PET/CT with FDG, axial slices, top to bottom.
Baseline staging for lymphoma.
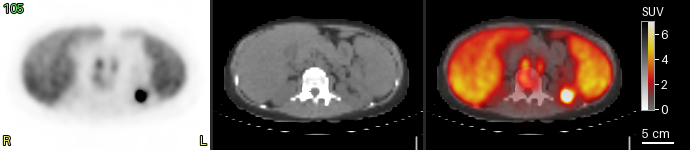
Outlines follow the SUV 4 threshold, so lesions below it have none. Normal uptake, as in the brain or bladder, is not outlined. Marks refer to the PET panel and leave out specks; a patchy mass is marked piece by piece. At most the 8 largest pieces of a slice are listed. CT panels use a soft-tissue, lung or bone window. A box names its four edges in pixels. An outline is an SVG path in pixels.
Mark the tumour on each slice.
Slice 105, abdomen: tumour near the midline, box left=97, top=63, right=102, bottom=68, SUVmax 4.6; in the spleen, outline M155 53L160 62L152 75L155 79V90L158 93H164L171 86L170 92L174 93L182 83L180 77L183 69L180 68L176 75H171L168 61L163 59L162 53Z, SUVmax 5.1.
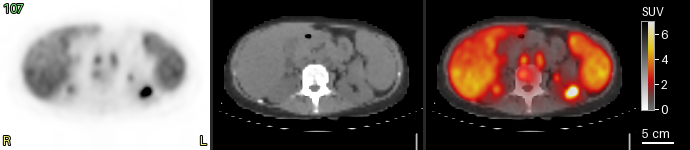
Slice 107, abdomen: tumour on the left, outline M166 57L160 66V77L166 85L172 80H179L183 69L179 70L172 65L170 58Z, SUVmax 5.0; on the left, box left=177, top=58, right=183, bottom=65, SUVmax 4.2.
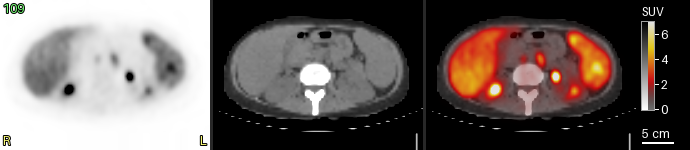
Slice 109, abdomen: tumour on the left, box left=157, top=50, right=163, bottom=60, SUVmax 4.2; on the left, box left=160, top=60, right=178, bottom=80, SUVmax 6.3.
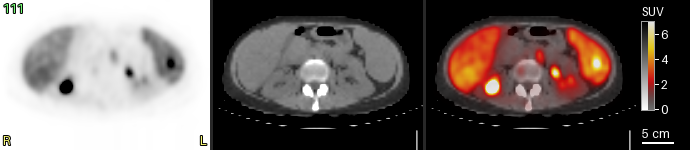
Slice 111, abdomen: tumour on the left, outline M168 52L165 55V66L160 65L161 76L174 70H183L175 61V55Z, SUVmax 8.9.
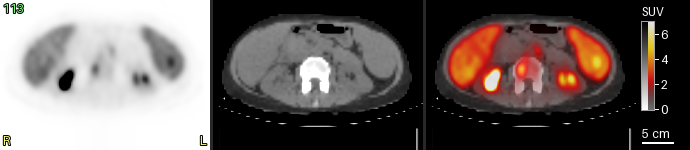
Slice 113, abdomen: tumour in bone, near the midline, box left=93, top=67, right=98, bottom=72, SUVmax 4.4; on the left, box left=157, top=60, right=163, bottom=67, SUVmax 4.1; on the left, box left=165, top=55, right=178, bottom=70, SUVmax 5.7.
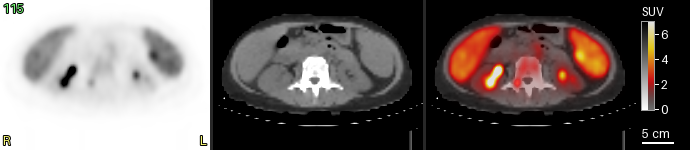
Slice 115, abdomen: tumour on the left, outline M153 47L150 57L155 62L166 67L168 72L177 70L175 60H162L160 53Z, SUVmax 5.8.
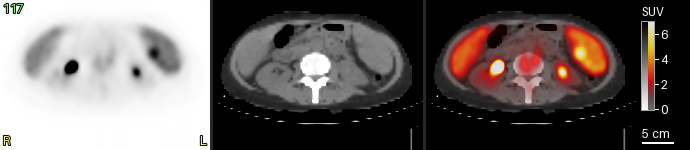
Slice 117, abdomen: tumour on the left, outline M156 42L147 55L160 64L161 68L172 70L176 68L178 65H169L163 59V54Z, SUVmax 7.0.
These slices show tumour at the level of the abdomen, partly in the spleen; the highest SUV on them is 8.9.
Tissue diagnosis: diffuse large B-cell lymphoma.